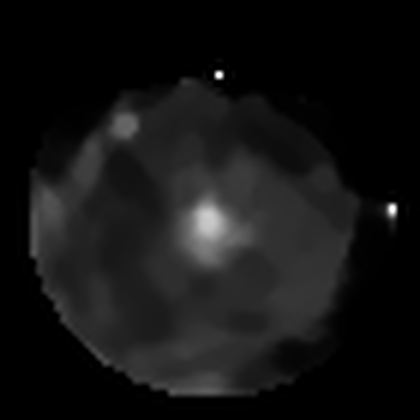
Cardiac SPECT, 99mTc-sestamibi at rest.
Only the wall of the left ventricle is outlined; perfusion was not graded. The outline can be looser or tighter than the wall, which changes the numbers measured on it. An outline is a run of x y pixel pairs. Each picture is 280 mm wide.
The front of the chest is at the top and the patient's left on the right.
Transaxial slice 1 of 8, from the top down, 12 mm apart.
Wall outline 207 186 215 188 245 219 245 241 234 248 224 263 196 263 180 242 180 213.
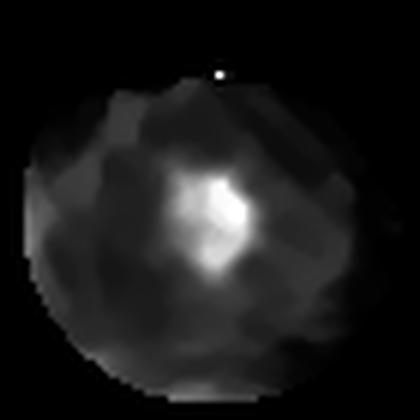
Slice 2.
Wall outline 177 168 236 168 263 207 263 230 251 254 224 281 204 279 174 242 174 231 168 224 168 177.
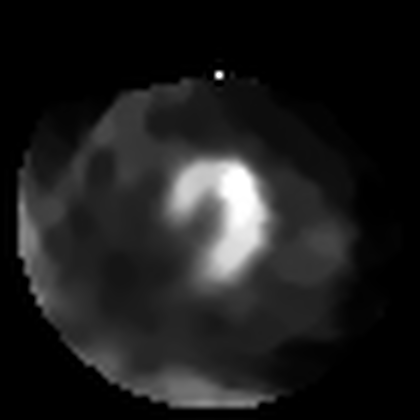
Slice 3.
Wall outline 189 156 242 156 261 174 269 189 269 212 275 219 269 231 269 248 230 287 207 287 198 278 198 243 208 232 204 224 189 221 177 227 168 218 168 177.
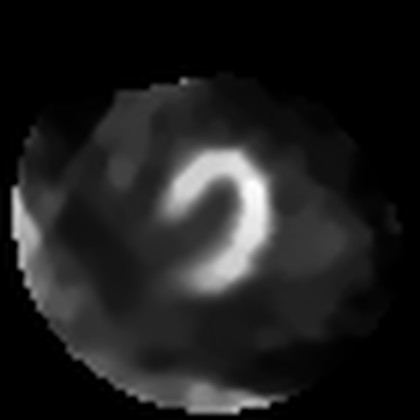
Slice 4.
Wall outline 223 146 242 150 262 164 269 177 269 200 275 207 275 230 269 237 269 248 245 279 218 293 195 293 186 284 186 267 222 230 228 218 228 190 223 187 213 191 191 213 176 221 163 219 162 195 168 188 168 177 182 157 195 150 218 150.
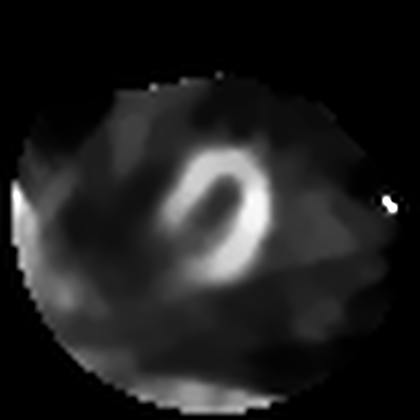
Slice 5.
Wall outline 207 144 236 144 243 150 255 151 269 171 269 182 275 189 275 224 257 266 224 287 195 287 182 275 180 262 191 256 196 247 174 237 162 224 162 201 180 165; cavity 223 182 233 189 233 200 215 225 202 227 198 213.
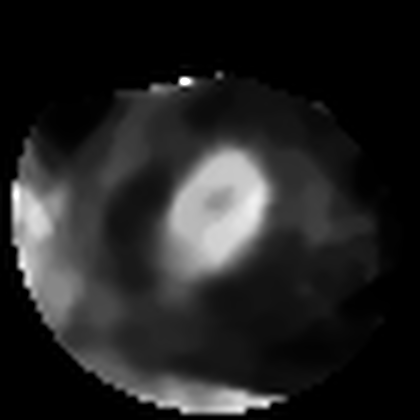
Slice 6.
Wall outline 219 144 236 144 267 168 275 183 275 206 257 248 239 267 206 281 177 281 168 272 168 255 162 248 162 213 181 176 191 171 193 158.
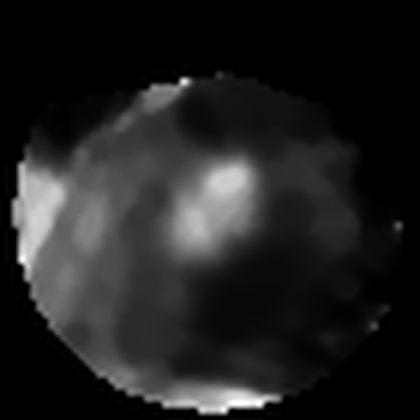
Slice 7.
Wall outline 213 156 242 156 257 171 257 200 251 207 251 224 236 239 224 240 208 261 183 263 174 254 174 213 181 200 191 195 193 176 199 184 203 183 204 165.
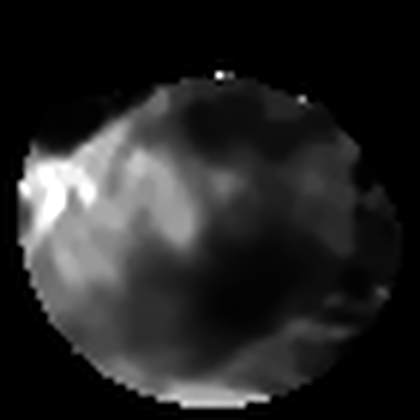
Slice 8.
Wall outline 214 174 232 176 231 196 211 195 210 178.
Volume of the experts' 3D outline of the wall: 333 mL.